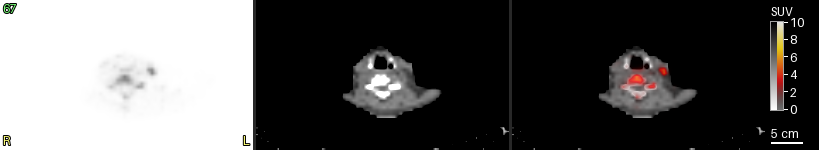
Axial 18F-FDG PET/CT slices; each shows PET in inverted grey, CT and fused PET/CT.
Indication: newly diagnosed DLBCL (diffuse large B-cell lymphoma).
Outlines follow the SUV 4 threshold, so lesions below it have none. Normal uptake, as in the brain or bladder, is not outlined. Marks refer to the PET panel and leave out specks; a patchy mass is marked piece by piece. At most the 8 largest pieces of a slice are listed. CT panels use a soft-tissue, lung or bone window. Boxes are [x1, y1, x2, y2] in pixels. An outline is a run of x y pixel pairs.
Slice 67, neck: tumour on the left, box [150, 68, 154, 75], SUVmax 4.9.
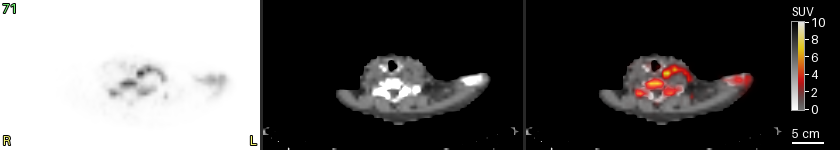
Slice 71, lower neck and thoracic inlet: tumour on the left, box [137, 68, 154, 78], SUVmax 8.1.
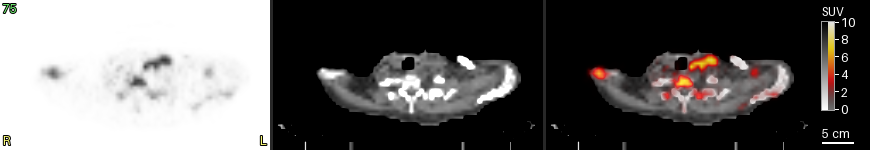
Slice 75, lower neck and thoracic inlet: tumour on the left, outline 161 55 151 62 144 62 144 69 152 65 158 69 172 64 167 55, SUVmax 8.0.
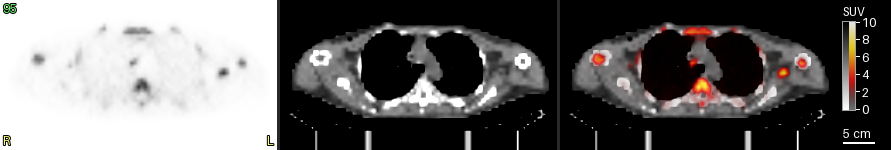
Slice 95, chest: tumour in the axilla, on the left, box [219, 68, 229, 75], SUVmax 7.9.
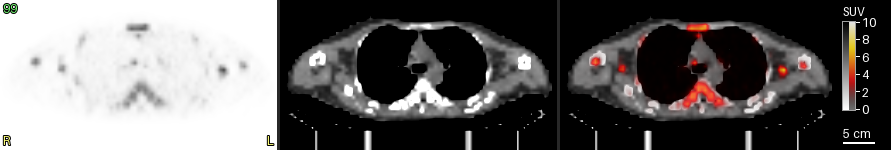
Slice 99, chest: tumour in the axilla, on the left, box [219, 68, 226, 75], SUVmax 7.4.
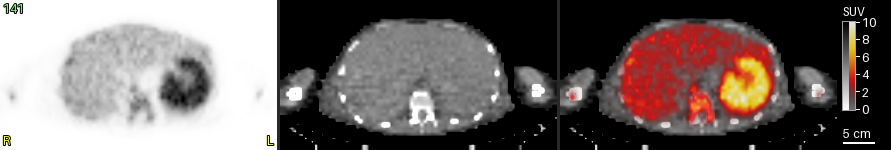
Slice 141, abdomen: tumour in the liver, box [65, 58, 75, 65], SUVmax 5.4.
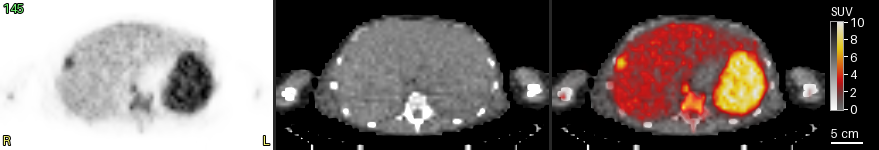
Slice 145, abdomen: tumour in the liver, box [65, 55, 75, 68], SUVmax 7.5.
On these slices: tumour from the neck to the abdomen, partly in the liver and the axilla, on both sides, SUVmax 8.1.